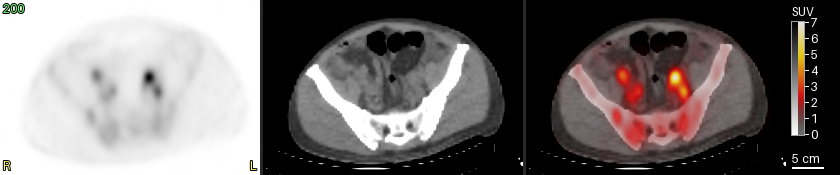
FDG PET/CT cross-sections from the top down: PET, CT and both together.
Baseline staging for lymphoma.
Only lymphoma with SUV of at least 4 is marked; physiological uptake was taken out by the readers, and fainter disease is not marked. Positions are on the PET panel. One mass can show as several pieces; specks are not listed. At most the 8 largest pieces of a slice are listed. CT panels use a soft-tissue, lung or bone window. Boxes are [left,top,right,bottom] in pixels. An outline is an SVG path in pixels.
Slice 200, pelvis: tumour on the left, box [145,72,155,85], SUVmax 7.1.
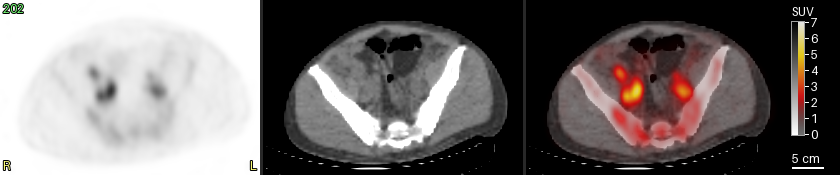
Slice 202, pelvis: tumour on the right, outline M108 85L104 92L97 95L101 100L111 98L115 94V86Z, SUVmax 5.7.
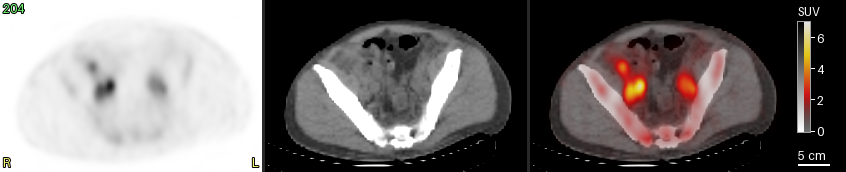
Slice 204, pelvis: tumour on the right, box [97,80,115,97], SUVmax 6.4.
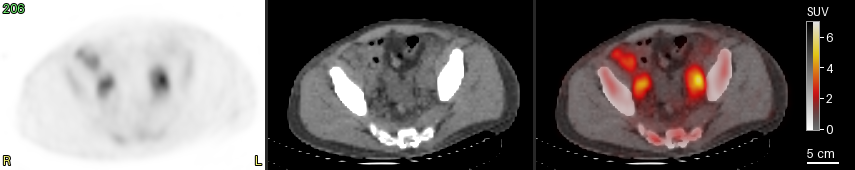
Slice 206, pelvis:
- On the right, box [102,80,110,88], SUVmax 4.5
- On the left, box [157,73,168,88], SUVmax 5.7
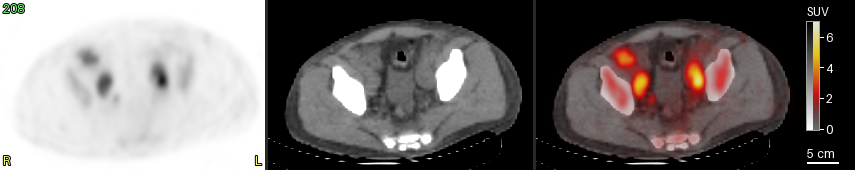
Slice 208, pelvis:
- On the right, box [100,77,110,92], SUVmax 4.9
- On the left, box [155,68,168,88], SUVmax 6.4
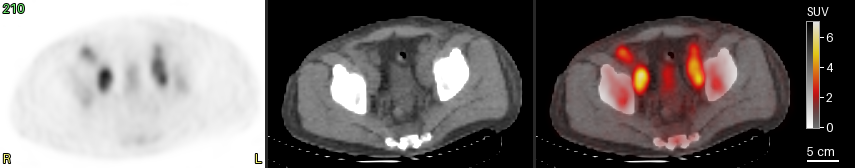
Slice 210, pelvis:
- On the right, box [100,70,110,90], SUVmax 6.2
- On the left, box [155,60,165,83], SUVmax 5.1
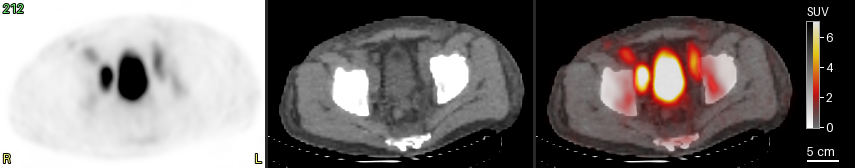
Slice 212, pelvis:
- On the right, box [100,65,113,90], SUVmax 10.8
- On the left, box [155,55,160,68], SUVmax 4.5
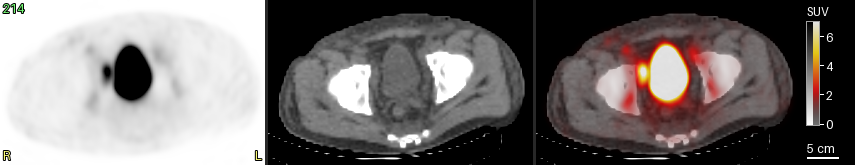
Slice 214, pelvis: tumour on the right, box [102,65,115,83], SUVmax 8.6.
On these slices: tumour at the level of the pelvis, on both sides, SUVmax 10.8.
Histology: DLBCL (diffuse large B-cell lymphoma).